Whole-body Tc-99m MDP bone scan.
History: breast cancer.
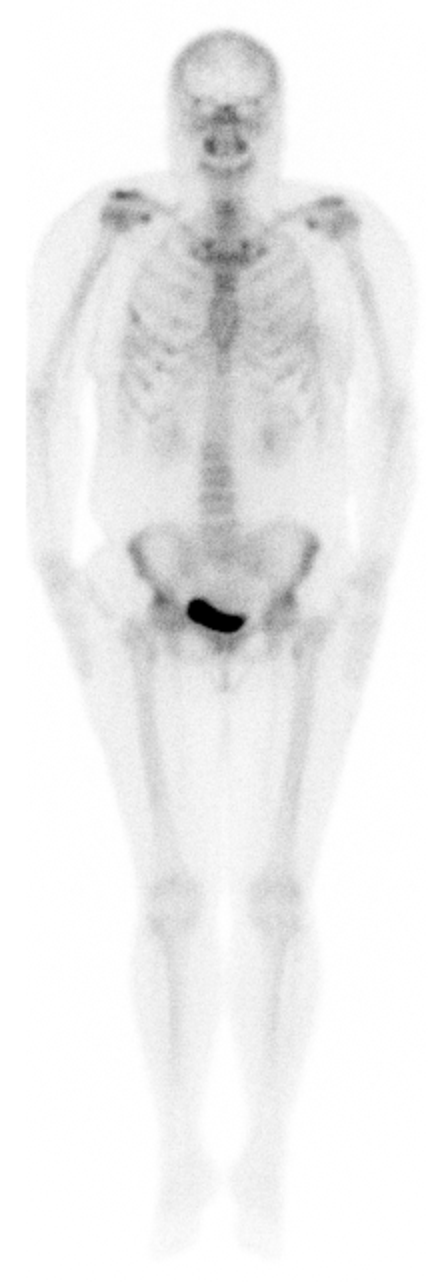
Anterior.
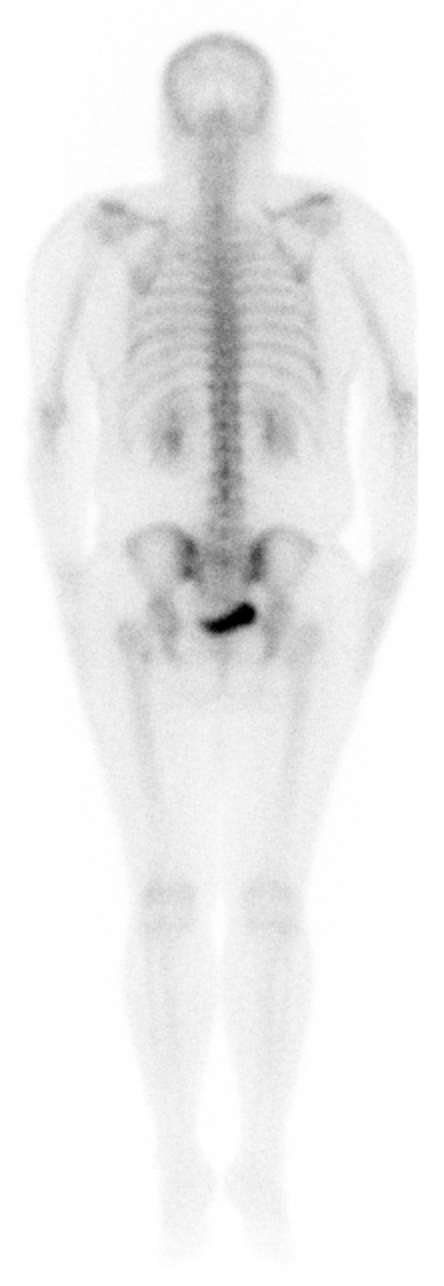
Posterior.
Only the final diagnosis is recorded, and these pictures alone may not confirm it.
Diagnosis: no bone metastases